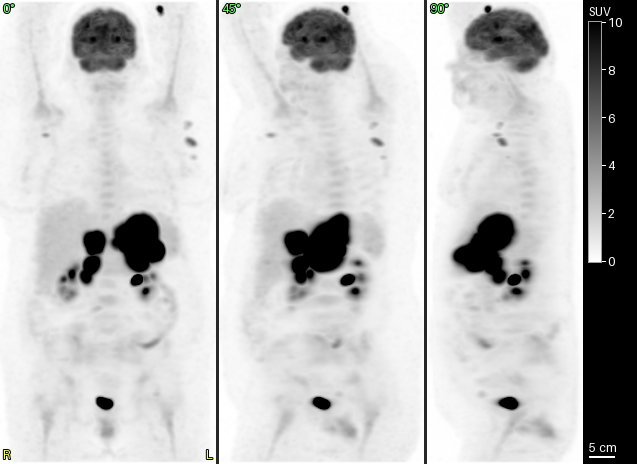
FDG PET, maximum-intensity projections from the front and turned by the angles shown, black at SUV 10.
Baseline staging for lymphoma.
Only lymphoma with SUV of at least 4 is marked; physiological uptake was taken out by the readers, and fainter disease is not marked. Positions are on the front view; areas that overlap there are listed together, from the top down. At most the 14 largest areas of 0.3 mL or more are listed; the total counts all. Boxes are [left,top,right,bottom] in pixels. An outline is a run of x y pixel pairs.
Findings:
From the diaphragm to the abdomen, on both sides of the midline, mainly on the left: 762 mL, SUVmax 34.2, outline 136 212 112 228 112 237 110 239 104 230 86 230 82 234 82 246 88 255 82 260 82 269 78 272 78 280 84 286 90 286 94 282 94 277 100 272 102 255 107 245 122 255 124 266 134 274 144 274 152 268 153 264 164 260 166 246 160 239 158 220 148 212.
Impression: Total metabolic tumour volume (TMTV) 762 mL; SUVmax 34.2.
Tissue diagnosis: diffuse large B-cell lymphoma.